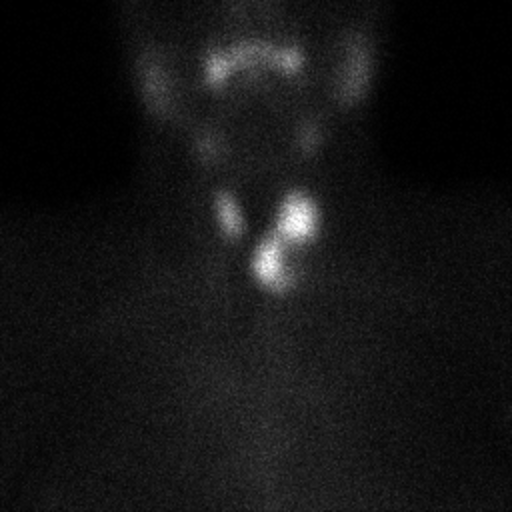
Anterior view.
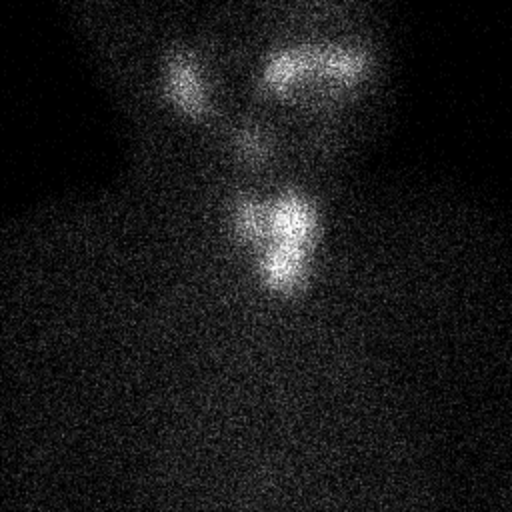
Right anterior oblique view.
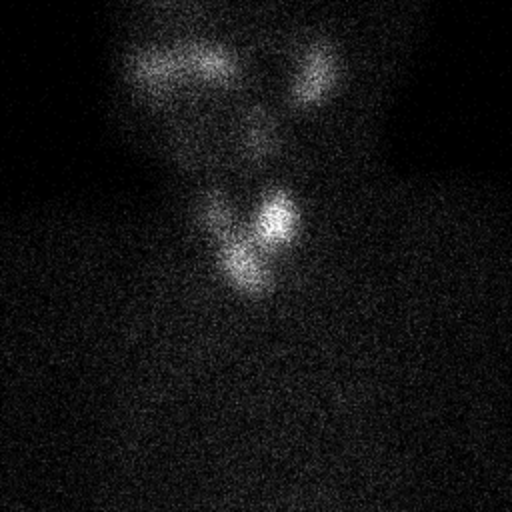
Left anterior oblique view.
Thyroid scintigraphy with Tc-99m pertechnetate.
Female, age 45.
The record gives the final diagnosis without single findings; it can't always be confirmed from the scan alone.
Nuclear physician's diagnosis: nodule with decreased uptake (cold nodule).